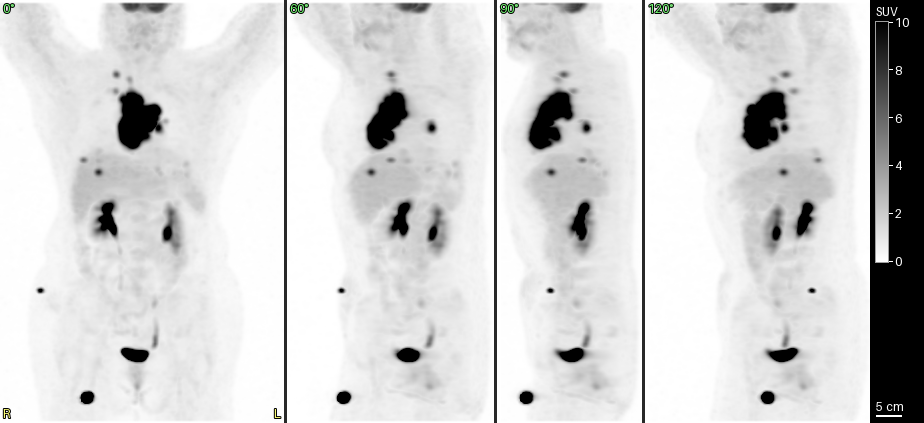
Whole-body FDG PET MIP from 4 directions, grey scale SUV 0 to 10.
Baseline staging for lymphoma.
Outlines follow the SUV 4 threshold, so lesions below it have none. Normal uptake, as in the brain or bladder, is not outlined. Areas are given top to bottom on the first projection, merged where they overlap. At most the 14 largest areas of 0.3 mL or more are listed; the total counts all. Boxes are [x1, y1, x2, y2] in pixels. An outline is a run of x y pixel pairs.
1. Outline 128 89 118 97 122 116 118 121 118 141 128 151 134 151 143 143 152 139 150 134 153 131 162 133 160 116 162 115 162 107 158 103 147 103 138 91: in the mediastinum, on both sides of the midline, 310 mL, SUVmax 25.7.
Total metabolic tumour volume (TMTV) 310 mL; SUVmax 25.7. All outlined disease lies above the diaphragm.
Histology: diffuse large B-cell lymphoma.